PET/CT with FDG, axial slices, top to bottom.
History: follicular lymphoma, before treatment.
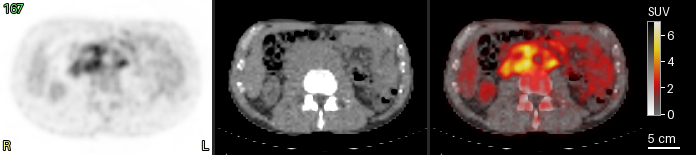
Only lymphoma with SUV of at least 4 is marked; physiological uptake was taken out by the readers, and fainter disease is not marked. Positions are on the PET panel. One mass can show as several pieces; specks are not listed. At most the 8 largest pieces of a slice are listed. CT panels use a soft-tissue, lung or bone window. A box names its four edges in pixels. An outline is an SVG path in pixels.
Slice 167, abdomen: tumour on the right, box left=72, top=62, right=80, bottom=75, SUVmax 4.6; on the right, outline M93 45L90 50L95 54V58L86 62L82 69L89 73L102 67L100 59L105 52L104 47Z, SUVmax 6.3; on the left, box left=117, top=60, right=127, bottom=68, SUVmax 5.8.
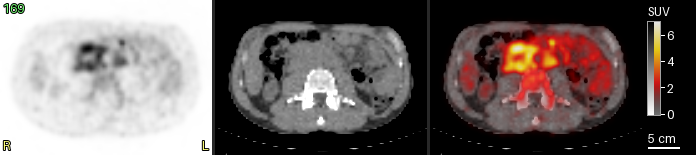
Slice 169, abdomen: tumour on the right, outline M89 42L80 48V55L94 53L95 61L83 62L80 60L75 70H97L99 65L105 67H106L102 64V57L107 48Z, SUVmax 7.0; on the left, box left=115, top=57, right=125, bottom=65, SUVmax 4.8.
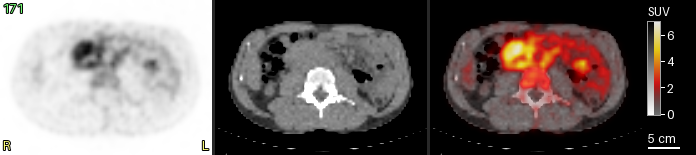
Slice 171, abdomen: tumour on the right, outline M81 42L72 54L75 57V62L78 65L89 55H93L97 59L94 62L90 60L85 67L96 68L102 65V54L105 48L102 43L96 45L94 42Z, SUVmax 6.8; on the left, box left=110, top=55, right=120, bottom=67, SUVmax 4.7; on the left, box left=147, top=60, right=155, bottom=68, SUVmax 5.2.
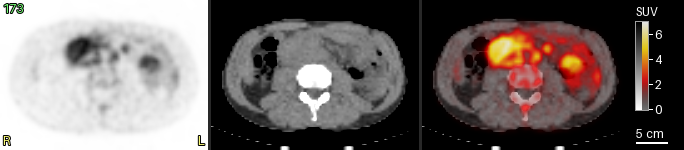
Slice 173, abdomen: tumour on the right, outline M78 38L68 45V57L71 63H79L93 51L97 56L99 48L106 47L99 41L101 38V37L93 40Z, SUVmax 6.7; near the midline, box left=93, top=58, right=100, bottom=63, SUVmax 4.7; on the left, box left=113, top=53, right=118, bottom=60, SUVmax 4.8; on the left, box left=140, top=55, right=158, bottom=70, SUVmax 5.4.
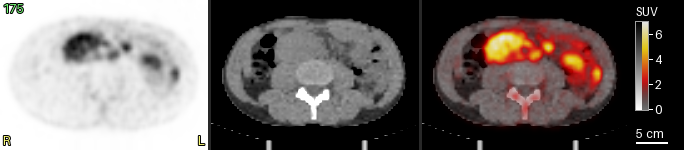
Slice 175, abdomen: tumour on the right, outline M79 32L65 43L63 50L68 60H82L89 50H94L99 45L108 44H109L97 35Z, SUVmax 7.1; on the left, box left=110, top=52, right=118, bottom=57, SUVmax 4.6; on the left, box left=143, top=55, right=160, bottom=70, SUVmax 5.6.
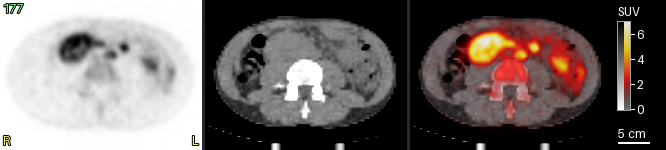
Slice 177, abdomen: tumour on the right, outline M79 32L62 41L60 57L63 60L76 63L85 57L91 48H101L106 43L96 40L86 32Z, SUVmax 7.5; on the left, box left=107, top=50, right=117, bottom=58, SUVmax 5.3; on the left, box left=145, top=60, right=157, bottom=70, SUVmax 5.2.
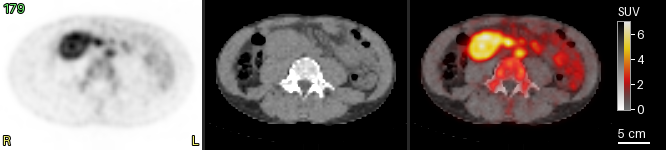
Slice 179, abdomen: tumour on the right, outline M71 32L62 38L60 43V55L65 60L79 58L89 45L100 47L105 44L99 37H93L86 32Z, SUVmax 7.0; on the left, box left=105, top=50, right=115, bottom=58, SUVmax 5.4.
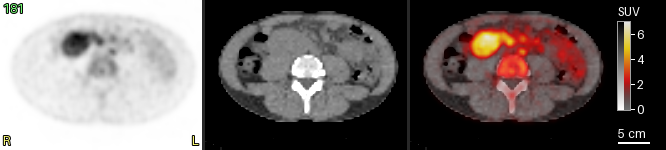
Slice 181, abdomen: tumour on the right, outline M70 33L62 44V49L68 55H79L87 50L91 38L102 45V38L95 33L91 35L90 33Z, SUVmax 6.9.
These slices show tumour at the level of the abdomen, on both sides; the highest SUV on them is 7.5.